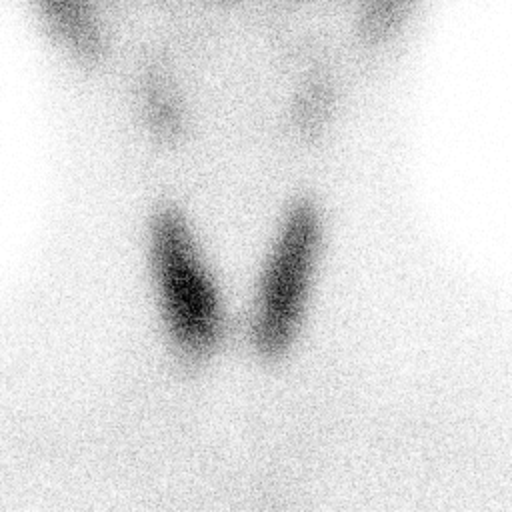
Anterior view.
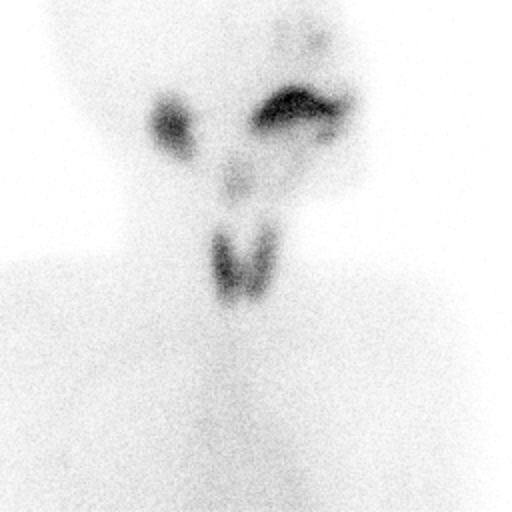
Right anterior oblique view.
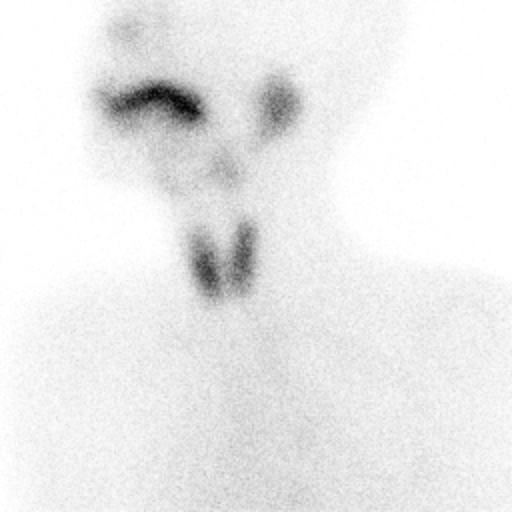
Left anterior oblique view.
Tc-99m pertechnetate thyroid scan.
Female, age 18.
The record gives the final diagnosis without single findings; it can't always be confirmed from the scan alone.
Conclusion: diffuse goiter.